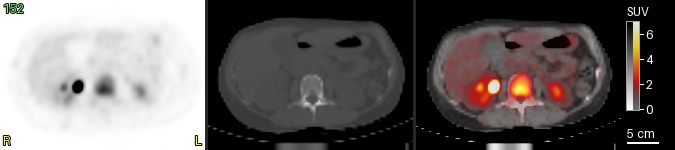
Axial 18F-FDG PET/CT slices; each shows PET in inverted grey, CT and fused PET/CT.
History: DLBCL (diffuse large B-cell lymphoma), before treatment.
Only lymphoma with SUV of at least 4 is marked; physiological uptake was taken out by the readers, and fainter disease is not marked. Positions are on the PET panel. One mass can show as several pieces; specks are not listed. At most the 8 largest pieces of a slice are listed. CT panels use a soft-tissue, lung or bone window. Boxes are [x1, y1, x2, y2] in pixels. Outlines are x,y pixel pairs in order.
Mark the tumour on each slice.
Slice 152, abdomen: tumour in bone, near the midline, box [97, 82, 113, 95], SUVmax 5.8.
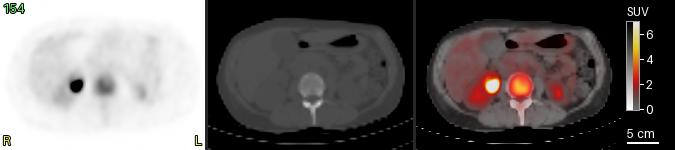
Slice 154, abdomen: tumour in bone, near the midline, box [100, 83, 110, 93], SUVmax 4.4.
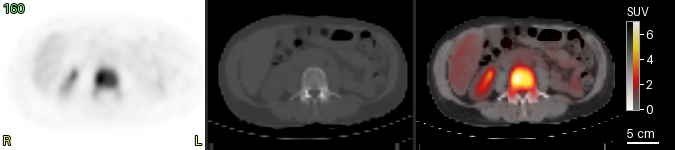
Slice 160, abdomen: tumour in bone, near the midline, box [95, 70, 118, 88], SUVmax 6.9.
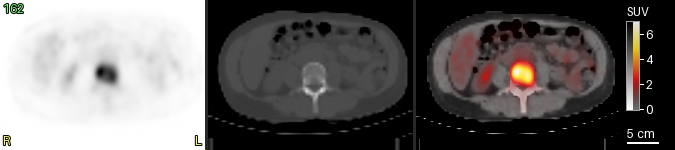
Slice 162, abdomen: tumour in bone, near the midline, box [95, 65, 117, 83], SUVmax 7.0.
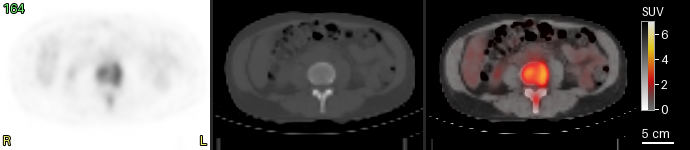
Slice 164, abdomen: tumour in bone, on the left, box [115, 72, 120, 78], SUVmax 4.1.
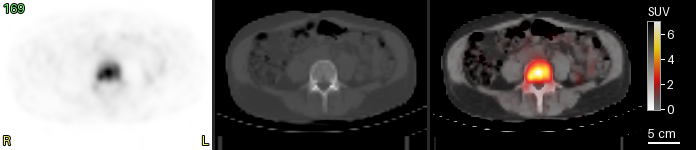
Slice 169, abdomen: tumour in bone, near the midline, box [97, 65, 120, 80], SUVmax 7.2.
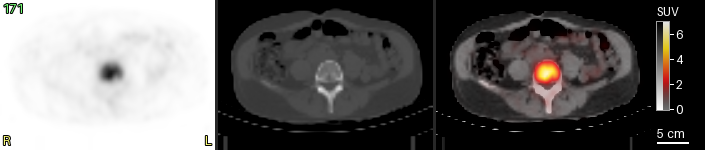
Slice 171, abdomen: tumour in bone, near the midline, box [102, 65, 120, 80], SUVmax 6.4.
On these slices: tumour at the level of the abdomen, in bone, SUVmax 7.2.